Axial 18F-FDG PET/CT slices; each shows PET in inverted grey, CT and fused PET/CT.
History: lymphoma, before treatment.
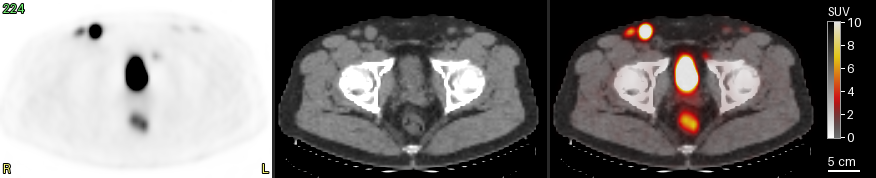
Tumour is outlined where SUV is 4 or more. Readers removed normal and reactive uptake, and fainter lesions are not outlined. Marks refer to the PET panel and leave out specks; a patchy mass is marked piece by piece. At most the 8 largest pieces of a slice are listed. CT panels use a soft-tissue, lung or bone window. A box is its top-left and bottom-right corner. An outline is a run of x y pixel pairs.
Slice 224, pelvis: tumour in the groin or lower iliac region, on the right, box (75, 28), (85, 35), SUVmax 6.9; in the groin or lower iliac region, on the right, box (87, 23), (102, 40), SUVmax 29.7.
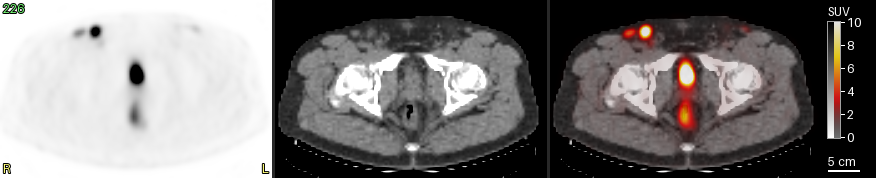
Slice 226, pelvis: tumour in the groin or lower iliac region, on the right, box (75, 30), (85, 35), SUVmax 4.9; in the groin or lower iliac region, on the right, box (90, 25), (102, 38), SUVmax 16.4.
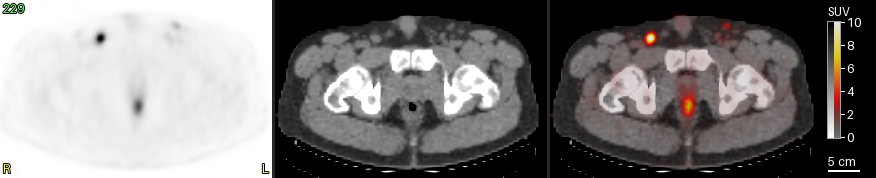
Slice 229, pelvis: tumour in the groin or lower iliac region, on the right, box (95, 33), (105, 45), SUVmax 11.6.
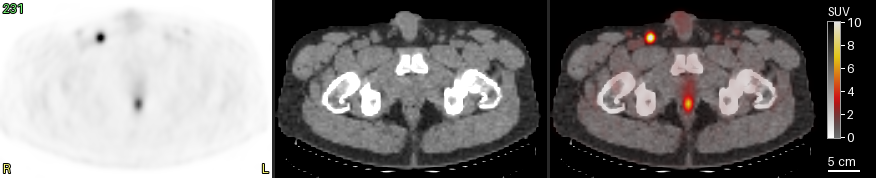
Slice 231, pelvis: tumour in the groin or lower iliac region, on the right, box (95, 33), (105, 43), SUVmax 11.8.
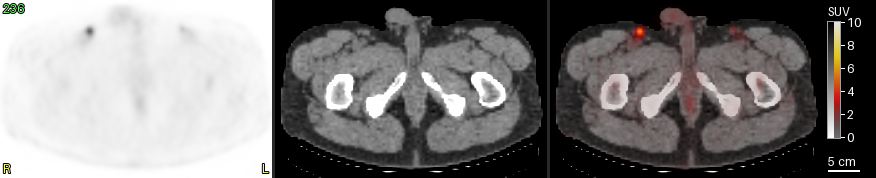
Slice 236, pelvis: tumour in the groin or lower iliac region, on the right, box (87, 28), (92, 35), SUVmax 6.1.
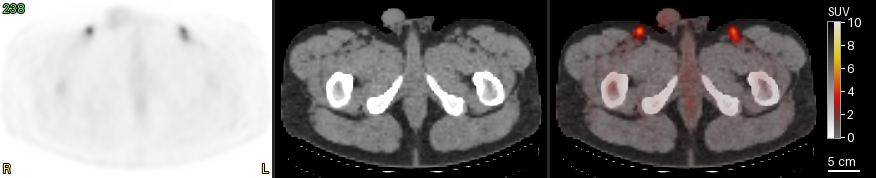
Slice 238, pelvis: tumour in the groin or lower iliac region, on the right, box (87, 28), (92, 35), SUVmax 5.8; in the groin or lower iliac region, on the left, box (182, 28), (187, 37), SUVmax 5.5.
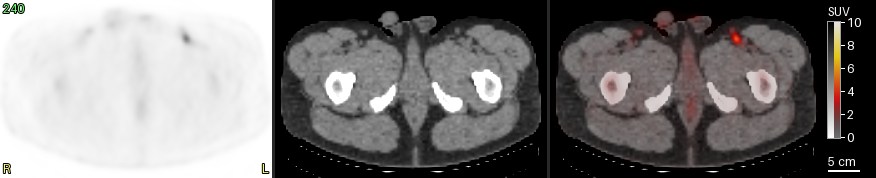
Slice 240, pelvis: tumour in the groin or lower iliac region, on the left, box (185, 35), (189, 42), SUVmax 5.4.
On these slices: tumour at the level of the pelvis, in the groin or lower iliac region, on both sides, SUVmax 29.7.
Histology: follicular lymphoma.